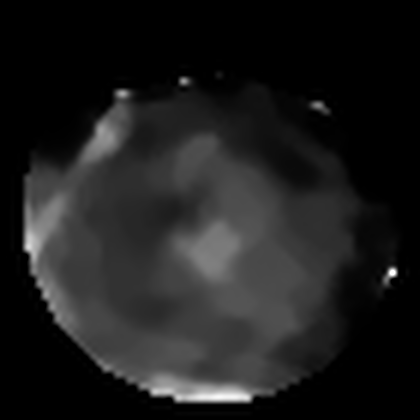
Cardiac SPECT, 99mTc-sestamibi at rest.
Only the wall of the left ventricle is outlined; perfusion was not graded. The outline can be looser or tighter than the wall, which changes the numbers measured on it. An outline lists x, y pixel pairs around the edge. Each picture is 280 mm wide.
The front of the chest is at the top and the patient's left on the right.
Transaxial slice 1 of 6, from the top down, 12 mm apart.
Wall outline [213, 234, 231, 241, 233, 248, 219, 269, 211, 273, 194, 257, 192, 249].
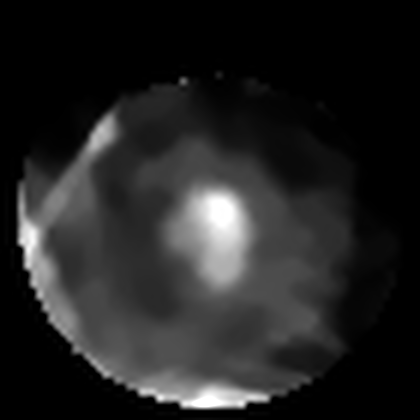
Slice 2.
Wall outline [195, 186, 224, 186, 245, 201, 245, 212, 251, 219, 251, 242, 245, 249, 245, 266, 230, 287, 210, 285, 198, 272, 196, 258, 174, 241, 174, 225, 186, 206, 186, 195].
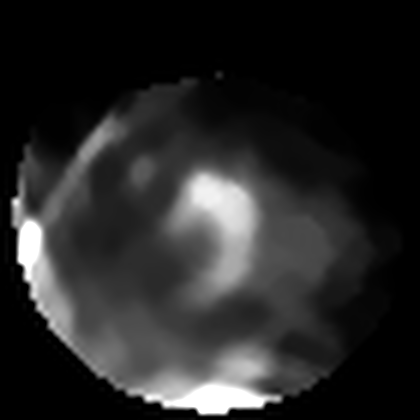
Slice 3.
Wall outline [201, 168, 225, 180, 242, 180, 257, 201, 251, 266, 233, 285, 218, 293, 211, 291, 204, 278, 216, 260, 216, 243, 209, 230, 178, 227, 174, 223, 180, 189].
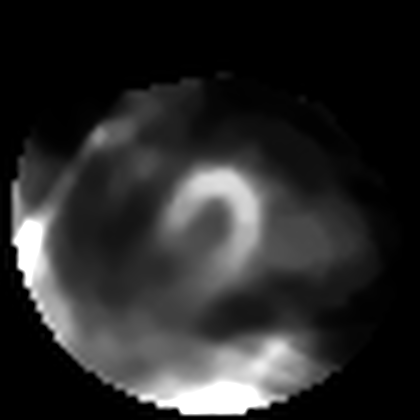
Slice 4.
Wall outline [195, 168, 236, 168, 263, 195, 263, 236, 235, 275, 225, 275, 216, 266, 216, 255, 228, 242, 228, 207, 221, 199, 210, 199, 182, 227, 168, 223, 168, 207, 182, 180].
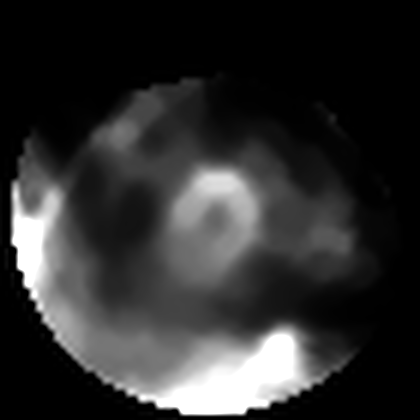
Slice 5.
Wall outline [201, 168, 236, 168, 257, 195, 257, 236, 218, 269, 206, 263, 204, 249, 228, 224, 221, 211, 210, 211, 194, 233, 178, 233, 174, 229, 174, 201].
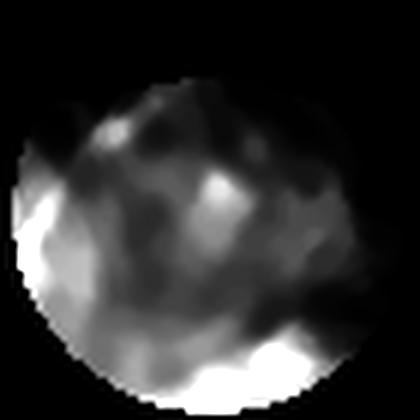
Slice 6.
Wall outline [211, 170, 227, 176, 251, 201, 249, 209, 233, 225, 233, 236, 218, 251, 204, 249, 186, 224, 186, 213, 198, 200, 198, 189].
Outlined in 3D, the left ventricular wall measures 147 mL.